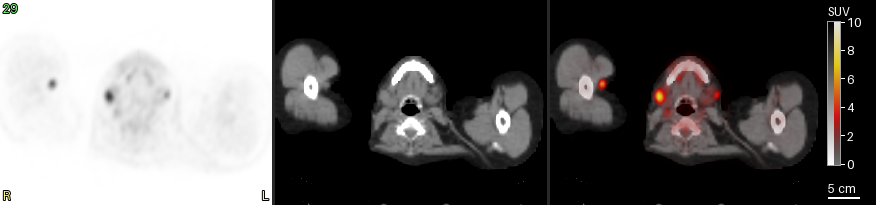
Axial 18F-FDG PET/CT slices; each shows PET in inverted grey, CT and fused PET/CT.
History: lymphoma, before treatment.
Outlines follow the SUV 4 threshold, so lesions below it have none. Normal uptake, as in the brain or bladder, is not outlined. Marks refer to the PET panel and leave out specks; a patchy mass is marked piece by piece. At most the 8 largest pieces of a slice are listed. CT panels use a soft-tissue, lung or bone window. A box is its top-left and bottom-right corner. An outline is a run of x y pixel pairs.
Slice 29, neck: tumour on the right, box (105, 90), (115, 103), SUVmax 7.7.
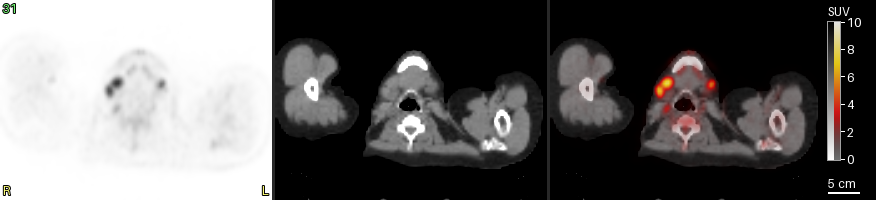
Slice 31, neck: tumour on the right, outline 116 77 107 86 107 94 111 98 115 89 122 85 122 78, SUVmax 7.9.
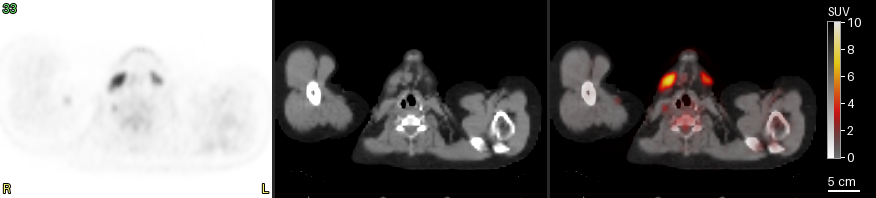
Slice 33, neck: tumour on the right, box (110, 73), (125, 88), SUVmax 8.0.
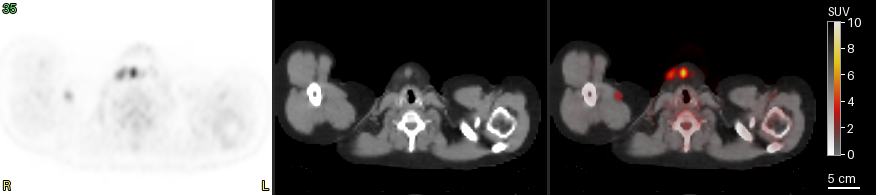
Slice 35, lower neck and thoracic inlet: tumour on the right, box (117, 72), (125, 78), SUVmax 4.7.
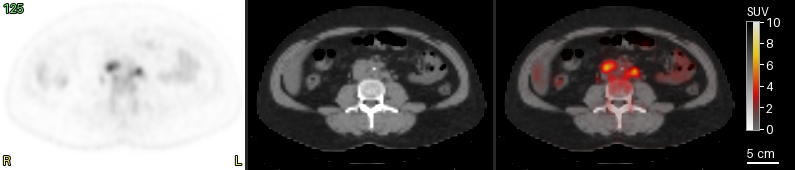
Slice 125, abdomen: tumour on the right, box (107, 62), (118, 73), SUVmax 6.5; on the left, box (135, 68), (143, 75), SUVmax 6.6.
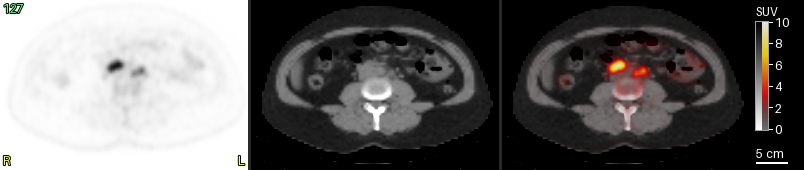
Slice 127, abdomen: tumour on the right, box (108, 60), (123, 73), SUVmax 9.5; on the left, box (133, 68), (145, 75), SUVmax 6.1.
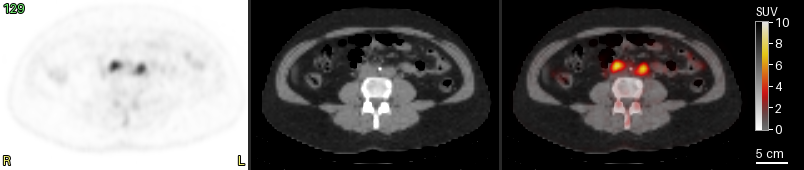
Slice 129, abdomen: tumour on the right, box (110, 60), (123, 72), SUVmax 8.2; on the left, box (135, 65), (145, 75), SUVmax 7.3.
These slices show tumour from the neck to the abdomen, on both sides; the highest SUV on them is 9.5.
Histology: follicular lymphoma.